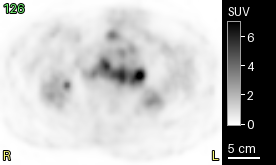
FDG PET cross-sections from the top down.
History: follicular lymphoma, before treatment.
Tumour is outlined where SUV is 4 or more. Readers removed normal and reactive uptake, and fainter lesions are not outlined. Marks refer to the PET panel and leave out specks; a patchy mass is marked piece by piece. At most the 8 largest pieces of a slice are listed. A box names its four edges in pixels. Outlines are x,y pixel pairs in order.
Slice 126, abdomen: tumour mainly on the left, crossing the midline, outline [103,59,100,67,110,74,111,78,116,78,121,84,127,79,131,83,141,83,145,79,144,70,128,72,121,66,118,70,111,70,110,63], SUVmax 8.2.
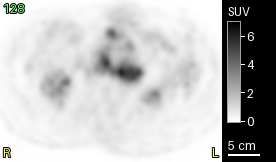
Slice 128, abdomen: tumour near the midline, box left=102, top=57, right=110, bottom=69, SUVmax 5.5; on the left, box left=113, top=65, right=142, bottom=80, SUVmax 6.1.
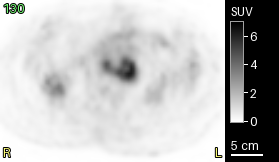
Slice 130, abdomen: tumour near the midline, box left=105, top=62, right=110, bottom=70, SUVmax 4.6; on the left, box left=115, top=60, right=135, bottom=80, SUVmax 6.2.
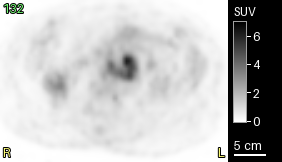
Slice 132, abdomen: tumour on the left, box left=120, top=55, right=135, bottom=79, SUVmax 6.2.
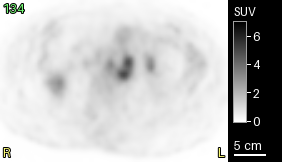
Slice 134, abdomen: tumour on the left, outline [126,60,125,68,117,73,121,77,128,76,130,60], SUVmax 5.0.
These slices show tumour at the level of the abdomen; the highest SUV on them is 8.2.